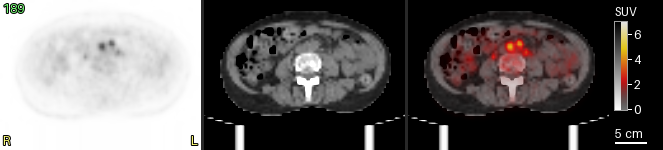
FDG PET/CT cross-sections from the top down: PET, CT and both together.
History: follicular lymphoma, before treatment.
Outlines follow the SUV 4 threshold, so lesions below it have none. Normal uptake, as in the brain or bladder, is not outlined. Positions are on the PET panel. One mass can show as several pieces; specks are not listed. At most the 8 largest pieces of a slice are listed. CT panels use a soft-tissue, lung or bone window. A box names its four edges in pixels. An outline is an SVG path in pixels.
Slice 189, abdomen: tumour near the midline, box left=100, top=43, right=104, bottom=48, SUVmax 5.0.
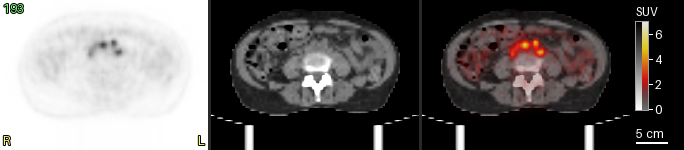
Slice 193, abdomen: tumour near the midline, box left=101, top=43, right=107, bottom=48, SUVmax 5.4.
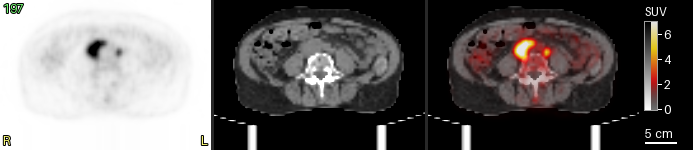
Slice 197, abdomen: tumour on the right, outline M94 41L89 44L86 52L92 58H99V50L107 45L104 41Z, SUVmax 8.9.
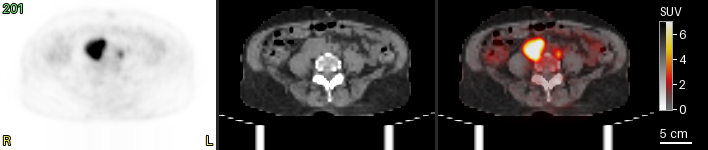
Slice 201, abdomen: tumour on the right, box left=86, top=38, right=107, bottom=61, SUVmax 9.5.
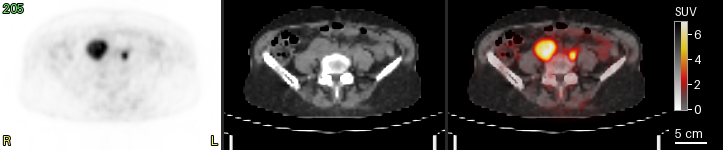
Slice 205, pelvis: tumour on the right, box left=86, top=41, right=107, bottom=61, SUVmax 7.5.
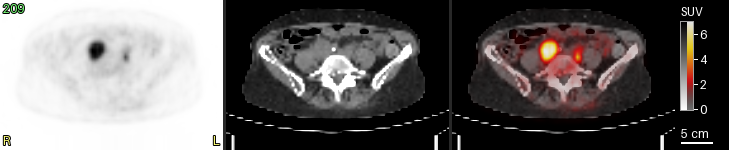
Slice 209, pelvis: tumour on the right, box left=89, top=43, right=104, bottom=61, SUVmax 7.1.
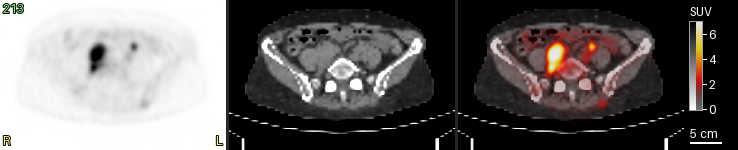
Slice 213, pelvis: tumour on the right, box left=89, top=43, right=107, bottom=71, SUVmax 8.2.
These slices show tumour from the abdomen to the pelvis; the highest SUV on them is 9.5.